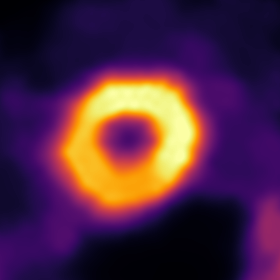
Cardiac SPECT, 99mTc-sestamibi at rest.
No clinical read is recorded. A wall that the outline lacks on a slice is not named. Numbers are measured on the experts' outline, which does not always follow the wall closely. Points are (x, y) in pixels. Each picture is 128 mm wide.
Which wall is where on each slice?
Apical short-axis slice.
Anterior wall at (129, 94), lateral wall at (181, 142), inferior wall at (129, 190) and septum at (77, 142).
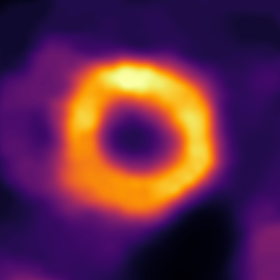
Short axis, mid-ventricle.
Anterior wall at (139, 79), lateral wall at (198, 140), inferior wall at (139, 197) and septum at (78, 140).
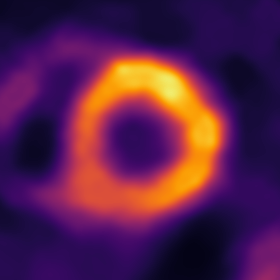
Short axis, basal third.
Anterior wall at (145, 76), lateral wall at (203, 138), inferior wall at (145, 202) and septum at (85, 138).
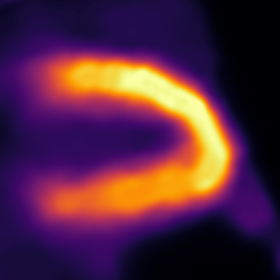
Vertical long axis.
Anterior wall at (135, 80), apex at (212, 142) and inferior wall at (135, 196).
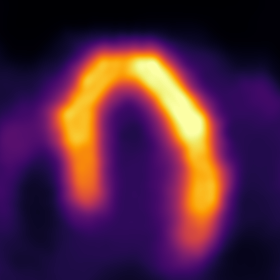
Horizontal long axis.
Apex at (135, 67), lateral wall at (198, 149) and septum at (79, 149).